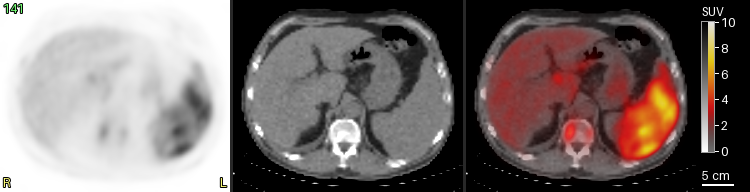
PET/CT with FDG, axial slices, top to bottom.
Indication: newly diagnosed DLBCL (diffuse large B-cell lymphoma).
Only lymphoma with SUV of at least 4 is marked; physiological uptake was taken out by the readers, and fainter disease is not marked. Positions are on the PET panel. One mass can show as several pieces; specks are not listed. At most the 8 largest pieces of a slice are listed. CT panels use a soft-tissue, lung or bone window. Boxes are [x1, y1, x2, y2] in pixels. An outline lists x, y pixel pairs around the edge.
{"slice": 141, "level": "abdomen", "tumour": [{"place": "in the spleen", "outline": [188, 82, 182, 91, 182, 101, 176, 107, 162, 113, 163, 120, 167, 121, 170, 126, 167, 128, 165, 141, 160, 145, 160, 154, 161, 155, 165, 143, 171, 142, 172, 148, 167, 153, 168, 157, 180, 157, 190, 152, 195, 144, 195, 139, 208, 126, 210, 114, 213, 111, 210, 100, 198, 89, 198, 86, 194, 82], "suv_max": 7.4}]}
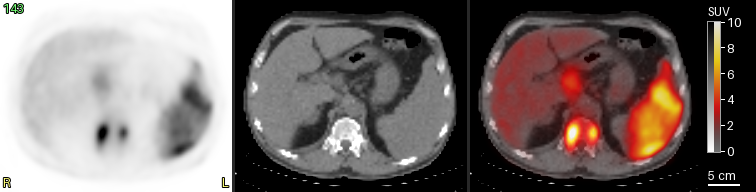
{"slice": 143, "level": "abdomen", "tumour": [{"place": "on the right", "box": [95, 78, 105, 87], "suv_max": 4.3}, {"place": "in bone, on the right", "box": [95, 122, 110, 147], "suv_max": 11.6}, {"place": "in bone, on the left", "box": [117, 125, 127, 142], "suv_max": 7.9}, {"place": "in the spleen", "outline": [190, 80, 182, 85, 180, 100, 165, 112, 167, 143, 165, 157, 179, 157, 191, 150, 210, 119, 212, 103, 202, 93, 197, 80], "suv_max": 8.8}]}
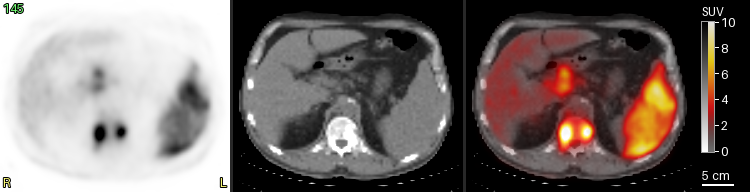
{"slice": 145, "level": "abdomen", "tumour": [{"place": "on the right", "box": [90, 67, 105, 92], "suv_max": 6.5}, {"place": "in bone, on both sides of the midline", "outline": [98, 122, 92, 128, 92, 141, 95, 147, 102, 147, 112, 137, 120, 142, 128, 136, 128, 128, 122, 122, 116, 122, 111, 127, 107, 122], "suv_max": 14.2}, {"place": "in the spleen", "outline": [191, 72, 180, 83, 177, 89, 177, 101, 170, 105, 160, 123, 160, 132, 165, 139, 160, 148, 160, 154, 163, 157, 175, 157, 189, 150, 203, 131, 205, 116, 210, 109, 210, 100, 203, 94, 195, 78, 195, 73], "suv_max": 8.9}]}
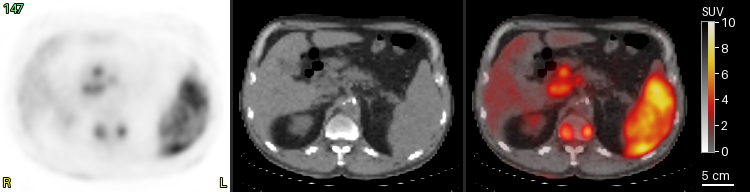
{"slice": 147, "level": "abdomen", "tumour": [{"place": "on the right", "box": [85, 85, 103, 95], "suv_max": 5.0}, {"place": "on the right", "box": [92, 67, 103, 77], "suv_max": 5.3}, {"place": "in bone, on the right", "box": [95, 127, 105, 137], "suv_max": 5.1}, {"place": "in bone, on the left", "box": [117, 127, 125, 137], "suv_max": 5.7}, {"place": "in the spleen", "outline": [186, 77, 180, 85, 177, 101, 172, 106, 170, 118, 160, 125, 160, 134, 167, 141, 162, 146, 162, 153, 168, 157, 179, 155, 190, 147, 203, 131, 205, 114, 208, 111, 205, 88, 197, 80], "suv_max": 8.4}]}
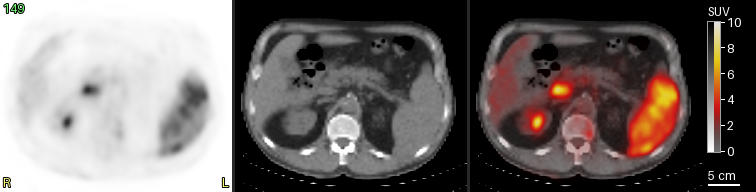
{"slice": 149, "level": "abdomen", "tumour": [{"place": "on the right", "box": [82, 82, 100, 97], "suv_max": 8.3}, {"place": "in the spleen", "outline": [185, 80, 182, 83, 182, 101, 162, 125, 162, 141, 165, 144, 162, 148, 163, 155, 168, 152, 174, 155, 179, 152, 192, 139, 192, 134, 199, 132, 202, 126, 197, 121, 197, 116, 207, 102, 207, 90, 199, 82], "suv_max": 7.5}]}
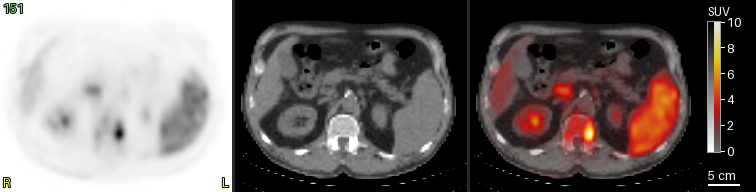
{"slice": 151, "level": "abdomen", "tumour": [{"place": "on the right", "box": [87, 87, 100, 95], "suv_max": 4.9}, {"place": "on the left", "box": [112, 122, 125, 142], "suv_max": 10.0}, {"place": "in the spleen", "outline": [185, 82, 182, 88, 182, 106, 166, 122, 162, 123, 162, 139, 167, 143, 163, 152, 174, 152, 189, 142, 190, 136, 200, 129, 200, 123, 195, 118, 197, 114, 198, 112, 200, 115, 205, 114, 207, 90, 201, 90, 197, 85], "suv_max": 5.8}]}
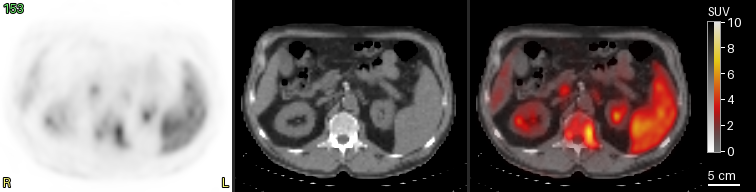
{"slice": 153, "level": "abdomen", "tumour": [{"place": "in bone, on the left", "box": [112, 125, 125, 147], "suv_max": 7.3}, {"place": "in the spleen", "outline": [193, 97, 192, 103, 187, 108, 187, 113, 183, 117, 165, 115, 162, 120, 162, 136, 166, 140, 171, 141, 165, 145, 166, 150, 174, 150, 187, 142, 195, 128, 200, 126, 205, 111, 200, 112, 198, 117, 197, 116, 195, 111, 200, 101], "suv_max": 6.0}, {"place": "on the left", "box": [187, 82, 192, 92], "suv_max": 4.6}]}
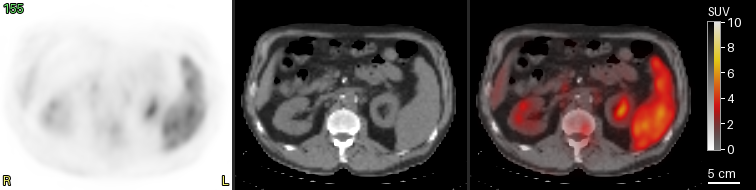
{"slice": 155, "level": "abdomen", "tumour": [{"place": "in the spleen", "outline": [191, 102, 181, 115, 175, 115, 171, 120, 165, 120, 165, 135, 173, 133, 181, 138, 188, 138, 192, 135, 203, 113, 197, 111, 197, 105], "suv_max": 5.7}, {"place": "in the spleen", "box": [170, 137, 177, 147], "suv_max": 4.4}, {"place": "on the left", "box": [185, 60, 189, 65], "suv_max": 4.2}, {"place": "on the left", "box": [187, 77, 195, 90], "suv_max": 4.7}]}
On these slices: tumour at the level of the abdomen, mostly in the spleen, on both sides, SUVmax 14.2.